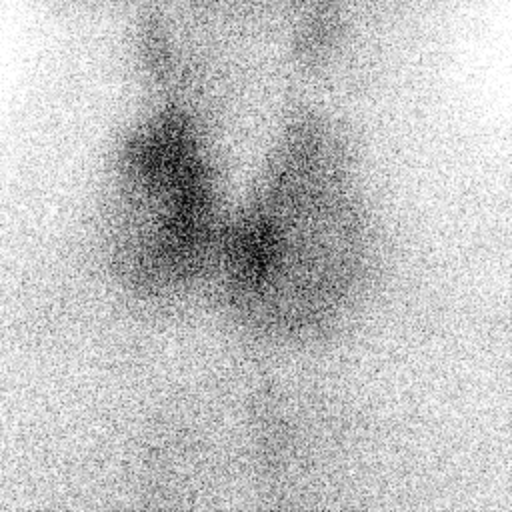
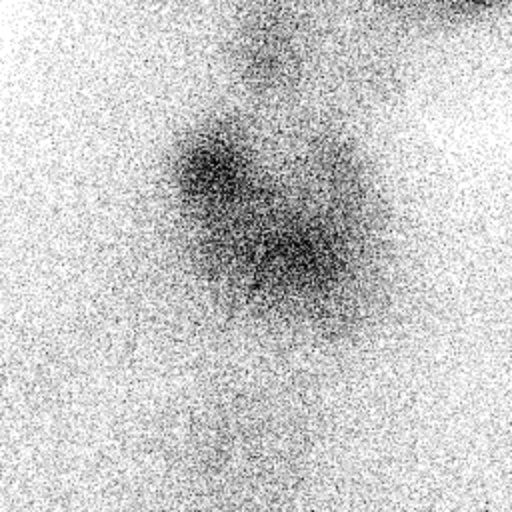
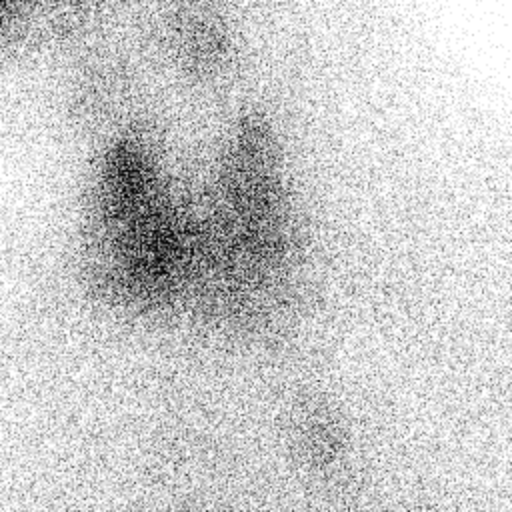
Tc-99m pertechnetate thyroid scan.
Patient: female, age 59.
Anterior, right anterior oblique and left anterior oblique views.
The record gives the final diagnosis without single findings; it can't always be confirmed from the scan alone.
Reported diagnosis: multinodular goiter.